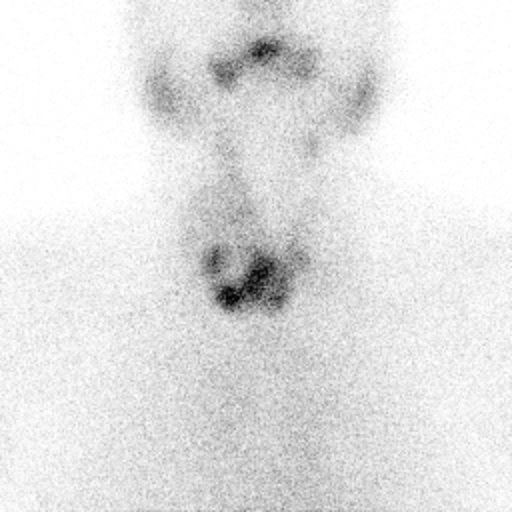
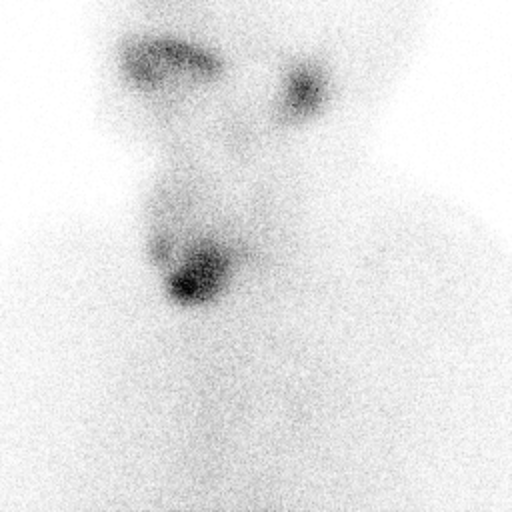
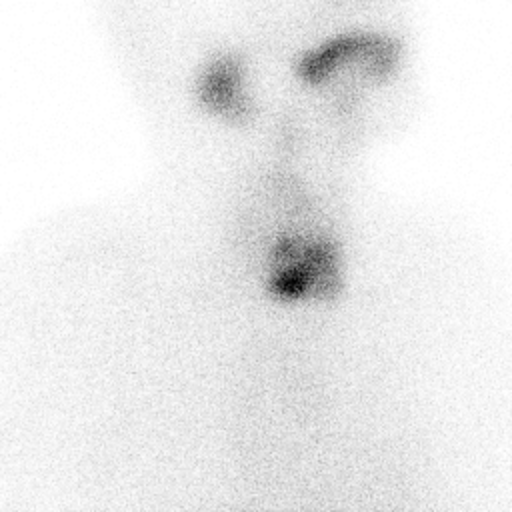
Tc-99m pertechnetate thyroid scan.
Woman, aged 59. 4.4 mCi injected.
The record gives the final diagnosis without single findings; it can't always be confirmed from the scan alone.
{"views": ["anterior", "left anterior oblique", "right anterior oblique"], "diagnosis": "multinodular goiter"}